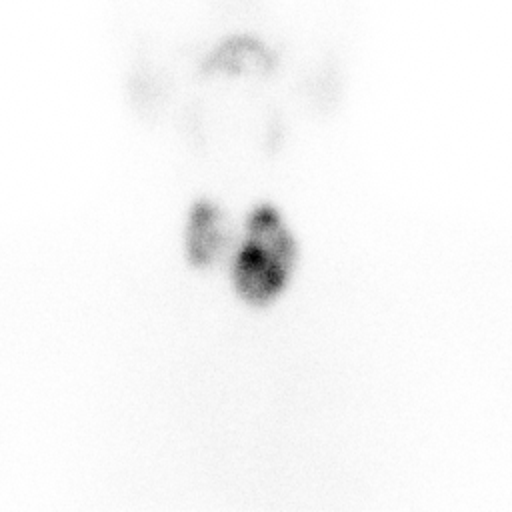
Anterior view.
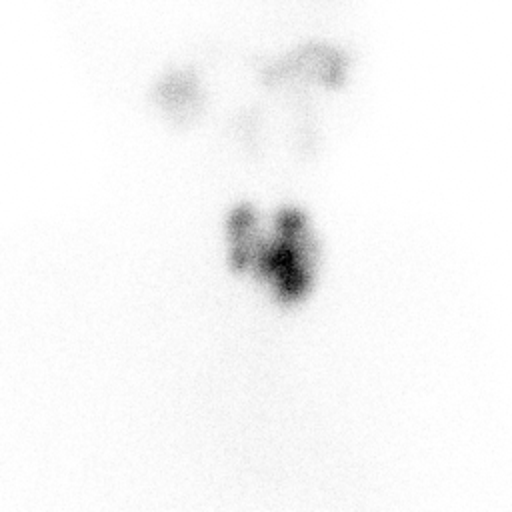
Right anterior oblique view.
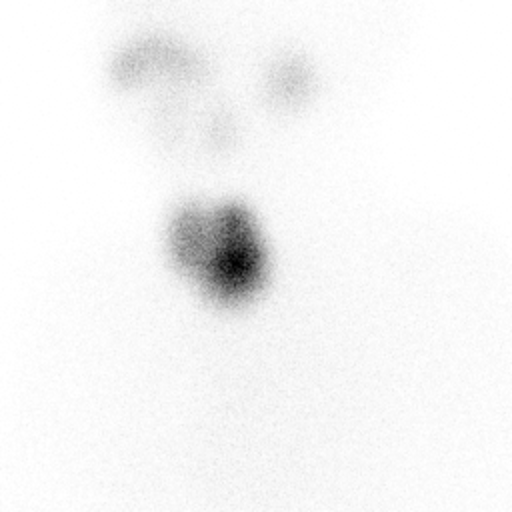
Left anterior oblique view.
Planar thyroid scintigraphy, 99mTc-pertechnetate.
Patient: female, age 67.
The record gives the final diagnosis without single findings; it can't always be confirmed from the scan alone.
Final read: multinodular goiter.